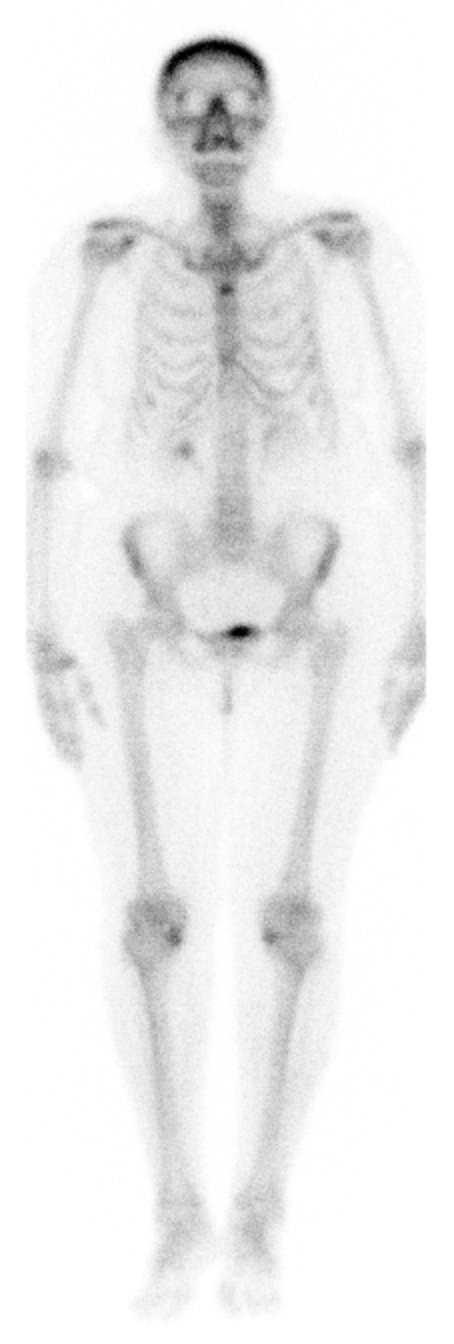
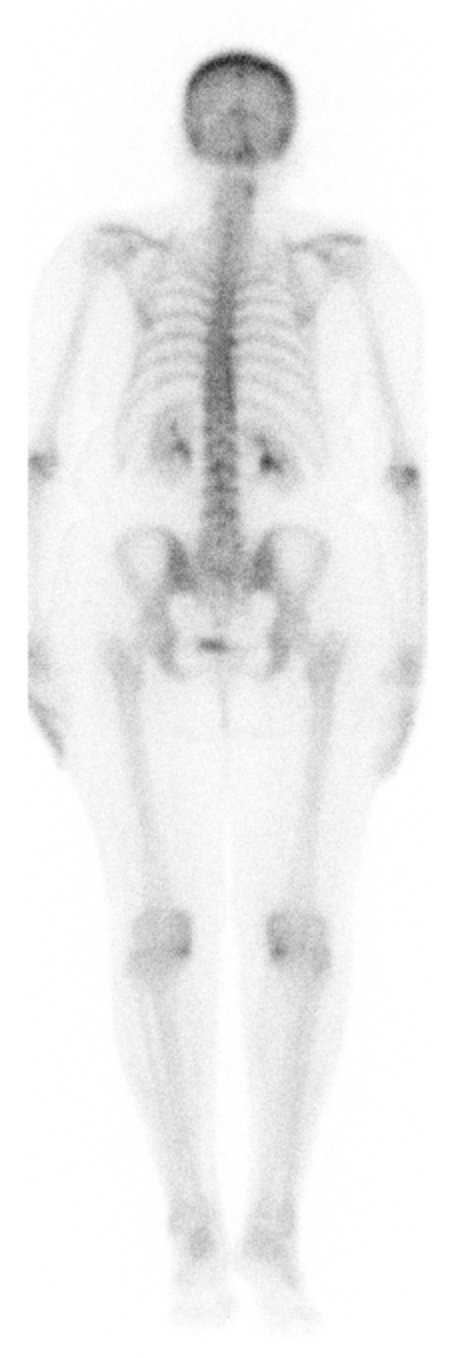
Bone scintigraphy of the whole body.
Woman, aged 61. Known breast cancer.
Anterior and posterior views.
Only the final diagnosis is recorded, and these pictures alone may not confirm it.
Conclusion: no bone metastases.